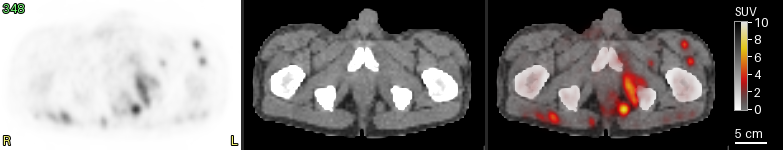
PET/CT with FDG, axial slices, top to bottom.
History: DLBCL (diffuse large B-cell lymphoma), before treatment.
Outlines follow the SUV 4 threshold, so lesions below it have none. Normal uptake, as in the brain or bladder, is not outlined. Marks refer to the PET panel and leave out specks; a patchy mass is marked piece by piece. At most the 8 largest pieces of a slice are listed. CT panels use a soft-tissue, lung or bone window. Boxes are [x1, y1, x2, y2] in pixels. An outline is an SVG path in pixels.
Slice 348, pelvis: tumour on the right, box [63, 114, 68, 119], SUVmax 4.8; on the left, outline M138 76L137 88L145 104H149L147 87L138 75Z, SUVmax 6.1.
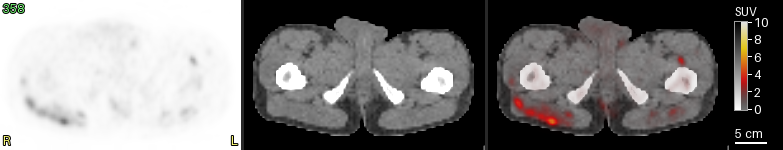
Slice 358, pelvis: tumour on the right, box [61, 119, 68, 124], SUVmax 5.4.
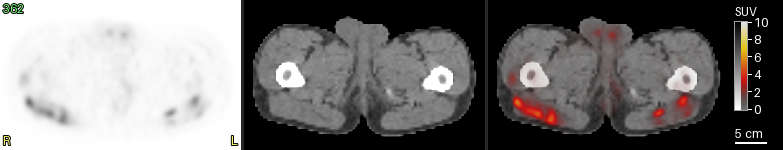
Slice 362, thighs: tumour on the right, box [28, 99, 33, 107], SUVmax 5.9; on the right, box [41, 109, 53, 117], SUVmax 5.0; on the right, box [61, 114, 66, 122], SUVmax 5.0.
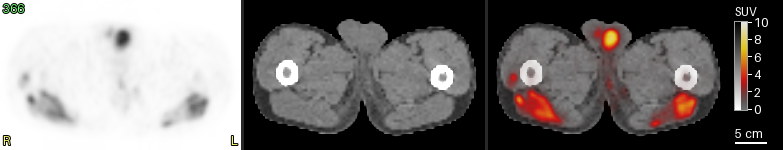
Slice 366, thighs: tumour on the right, box [28, 97, 36, 104], SUVmax 6.2; on the right, outline M42 91L44 97H47L56 106L55 109L48 110V114L65 120L66 115L61 105L43 91Z, SUVmax 5.4; near the midline, box [117, 31, 129, 48], SUVmax 8.2; on the left, box [188, 97, 208, 114], SUVmax 5.9.
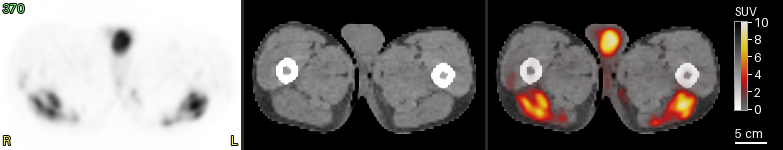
Slice 370, thighs: tumour on the right, outline M46 94L47 104H44L38 97H33V104L41 114L49 120H55L61 116L58 111L61 109V102L55 94Z, SUVmax 7.8; near the midline, outline M117 31L112 38V48L114 53H124L132 45V36L127 31Z, SUVmax 9.3; on the left, outline M193 92L180 109L183 112H191L193 117H200L208 100Z, SUVmax 9.5.
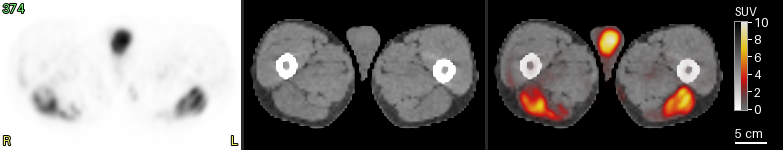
Slice 374, thighs: tumour on the right, outline M37 93L33 97L44 114L67 116L58 110V104L53 96L47 101H42Z, SUVmax 7.5; near the midline, outline M118 30L112 38V50L121 56L132 42V34L128 30Z, SUVmax 9.6; on the left, outline M191 89L184 99L180 100L178 114L199 112L205 106L203 92L200 89Z, SUVmax 8.2.
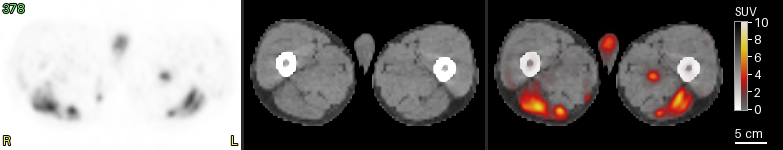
Slice 378, thighs: tumour on the right, box [33, 99, 58, 112], SUVmax 7.6; on the right, box [68, 106, 76, 117], SUVmax 7.3; near the midline, box [117, 38, 124, 48], SUVmax 4.8; on the left, box [162, 74, 170, 79], SUVmax 5.3; on the left, outline M191 91L182 109H189L191 113L198 108L200 102L195 99V92Z, SUVmax 7.3.
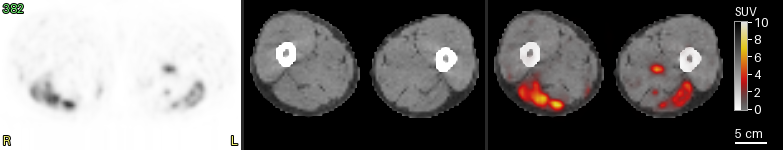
Slice 382, thighs: tumour on the right, box [33, 89, 36, 96], SUVmax 4.8; on the right, outline M50 88L43 98L49 104L60 102L66 109L74 108L73 102H62L58 94H52Z, SUVmax 7.9; on the left, box [165, 66, 175, 71], SUVmax 6.3; on the left, box [198, 84, 203, 91], SUVmax 5.0.
On these slices: tumour from the pelvis to the thighs, on both sides, SUVmax 9.6.